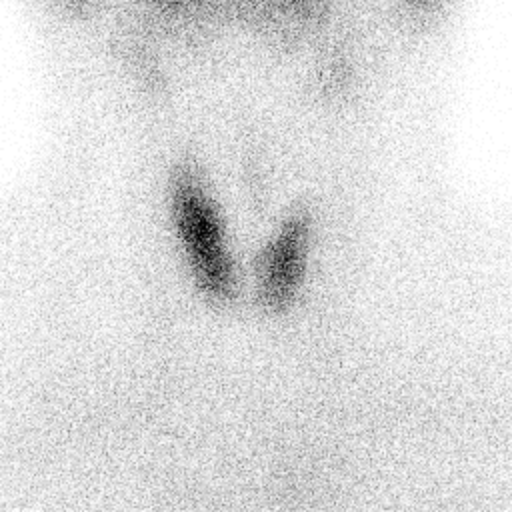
Anterior.
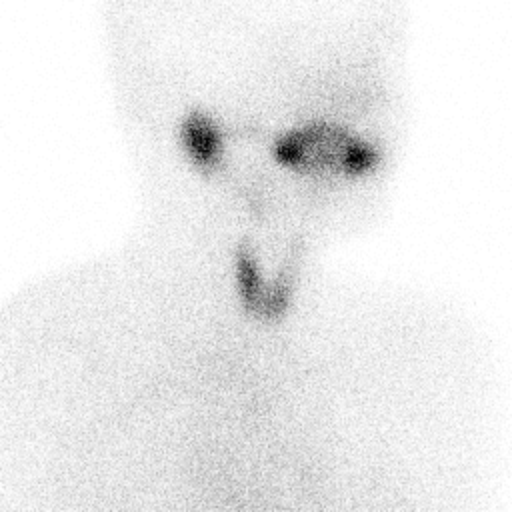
RAO.
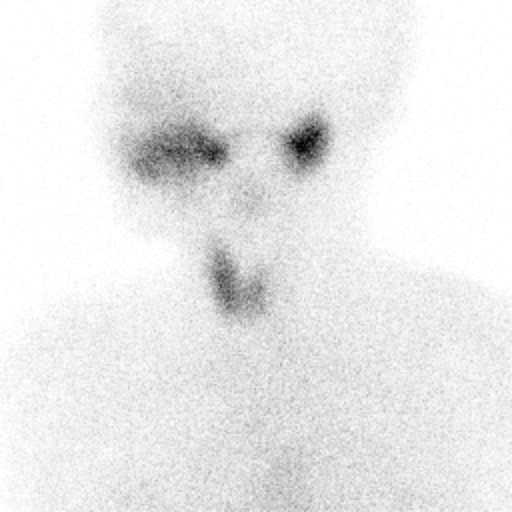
LAO.
Planar thyroid scintigraphy, 99mTc-pertechnetate.
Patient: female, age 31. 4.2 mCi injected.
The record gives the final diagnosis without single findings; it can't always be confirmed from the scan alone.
Final read: diffuse goiter.